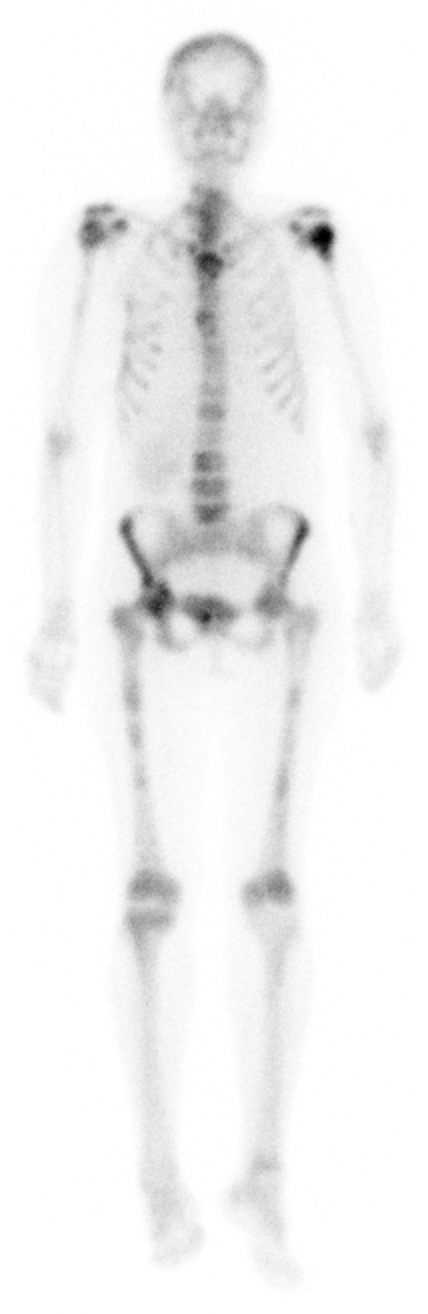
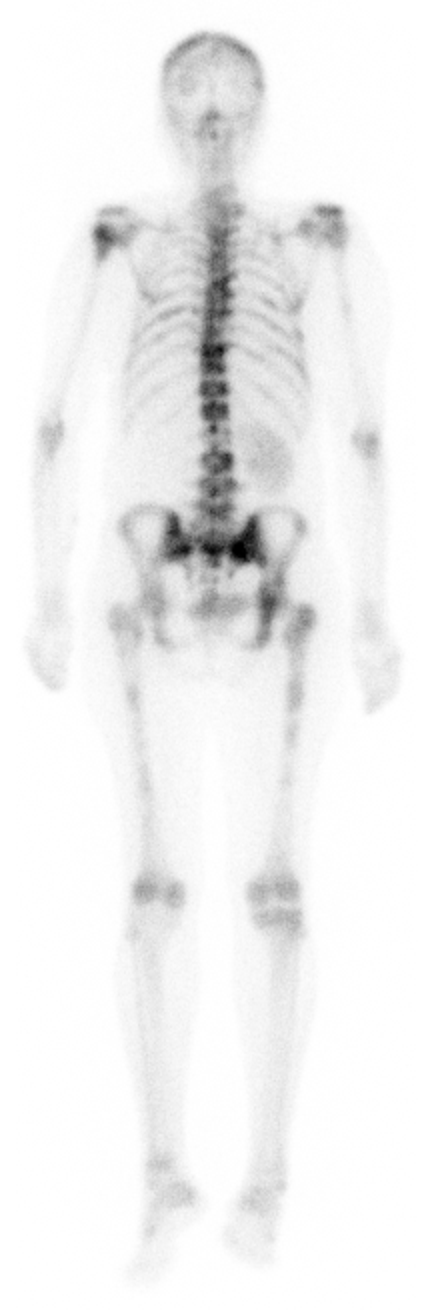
Planar whole-body bone scan, 99mTc-MDP.
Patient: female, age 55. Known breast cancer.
Anterior and posterior views.
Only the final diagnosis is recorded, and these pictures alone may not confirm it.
Impression: bone metastases.